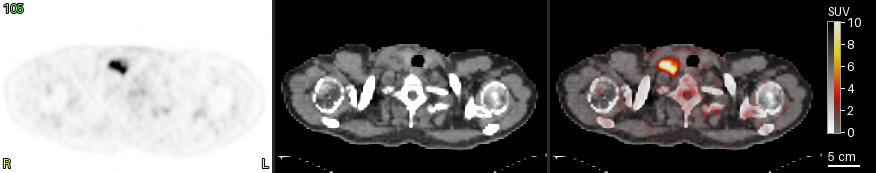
FDG PET/CT cross-sections from the top down: PET, CT and both together.
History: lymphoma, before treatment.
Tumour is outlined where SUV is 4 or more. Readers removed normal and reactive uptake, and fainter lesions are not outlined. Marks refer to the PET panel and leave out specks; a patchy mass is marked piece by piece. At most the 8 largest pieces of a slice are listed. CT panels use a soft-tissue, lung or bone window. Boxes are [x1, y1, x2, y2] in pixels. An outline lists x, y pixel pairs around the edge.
Slice 105, lower neck and thoracic inlet: tumour on the right, box [109, 59, 127, 74], SUVmax 14.1.
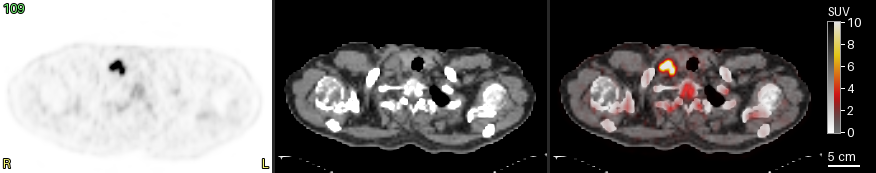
Slice 109, lower neck and thoracic inlet: tumour on the right, box [109, 59, 125, 76], SUVmax 14.6.
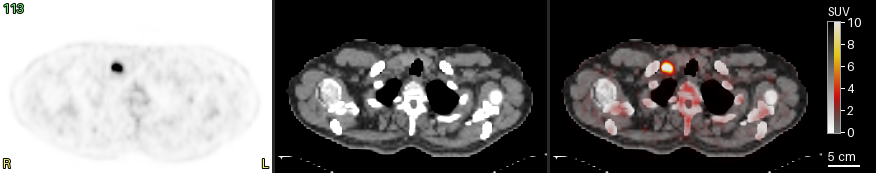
Slice 113, lower neck and thoracic inlet: tumour on the right, box [112, 61, 125, 74], SUVmax 15.9.
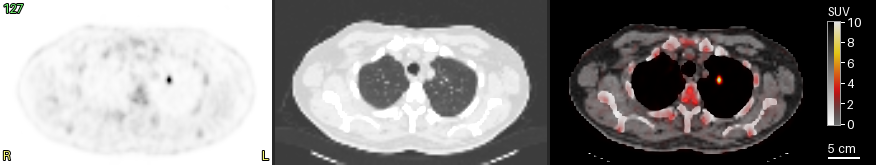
Slice 127, chest: tumour on the left, box [168, 76, 173, 83], SUVmax 15.0.
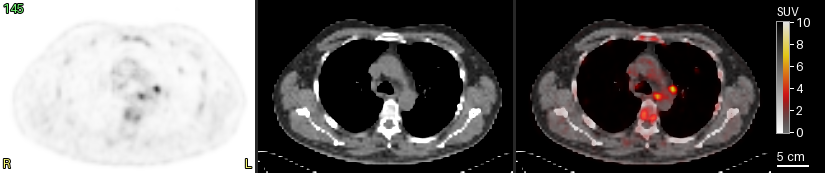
Slice 145, chest: tumour on the left, box [153, 86, 161, 92], SUVmax 8.3.
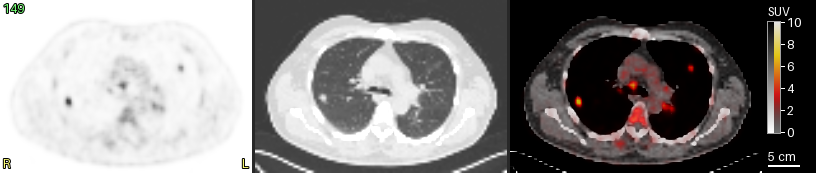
Slice 149, chest: tumour on the right, box [66, 99, 71, 104], SUVmax 7.5.
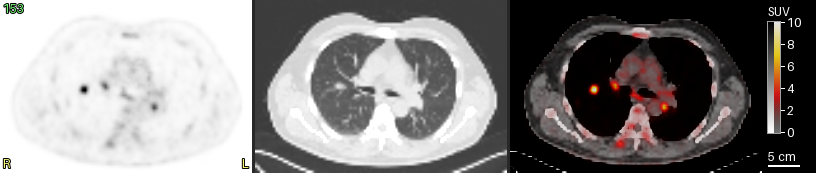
Slice 153, chest:
- On the right, box [79, 86, 87, 94], SUVmax 11.4
- On the right, box [102, 84, 107, 89], SUVmax 6.3
- On the left, box [153, 104, 158, 109], SUVmax 7.5
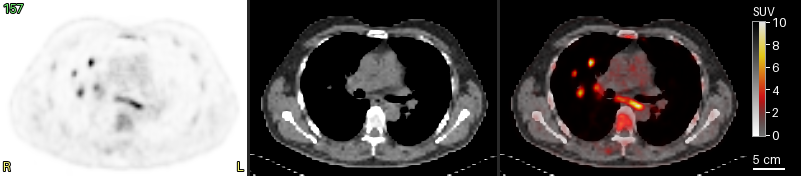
Slice 157, chest:
- On the right, box [77, 89, 84, 97], SUVmax 8.1
- On the right, box [89, 59, 94, 66], SUVmax 11.7
- On the right, box [95, 84, 99, 89], SUVmax 5.5
- In the mediastinum, near the midline, outline [118, 97, 120, 102, 126, 102, 136, 110, 143, 109, 142, 105, 131, 99], SUVmax 10.6
These slices show tumour from the thoracic inlet to the chest, partly in the mediastinum, on both sides; the highest SUV on them is 15.9.
Histology: Hodgkin lymphoma.